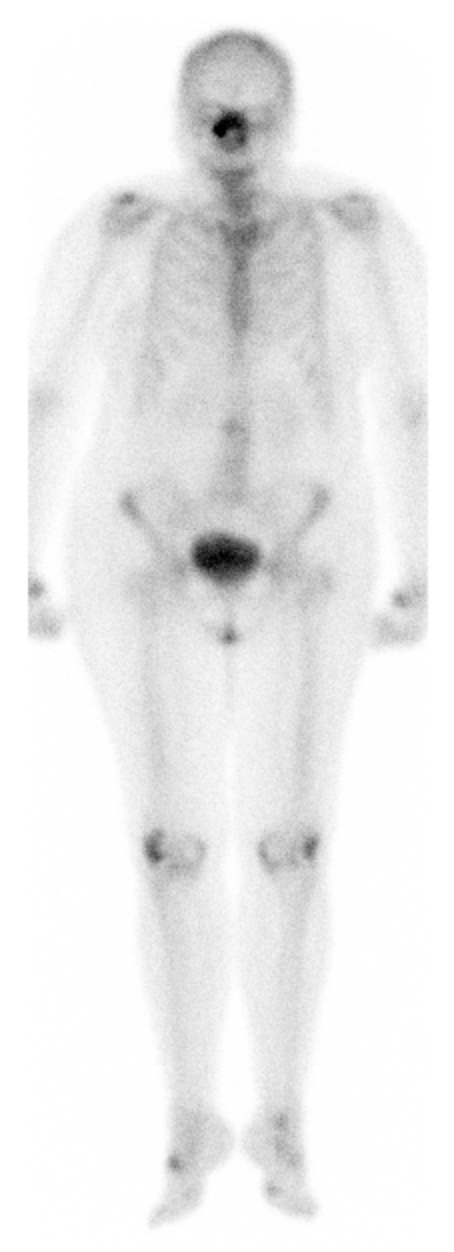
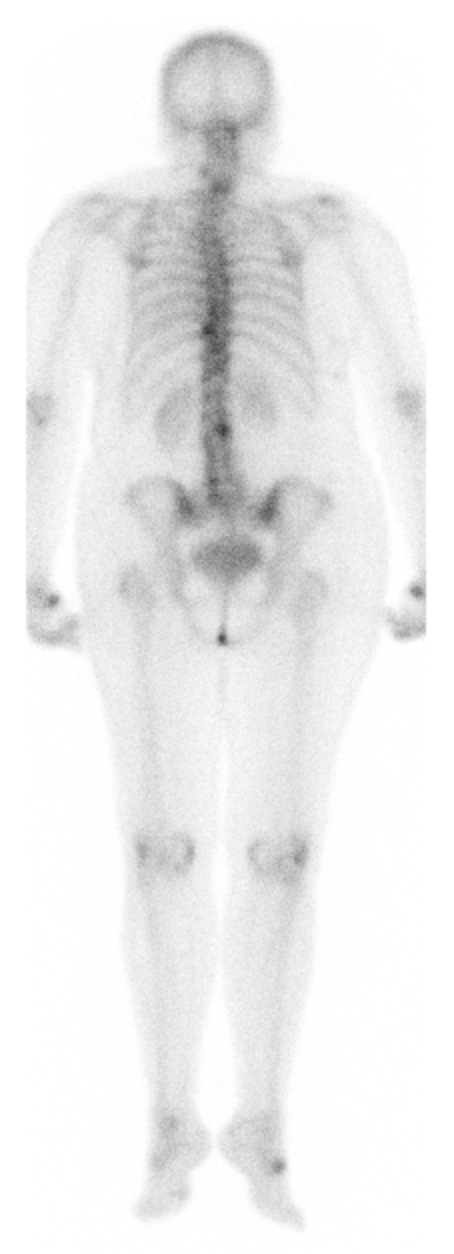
Whole-body bone scintigraphy with Tc-99m MDP.
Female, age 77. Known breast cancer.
Anterior and posterior views.
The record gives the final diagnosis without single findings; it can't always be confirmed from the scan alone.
The study was read as follows: no bone metastases.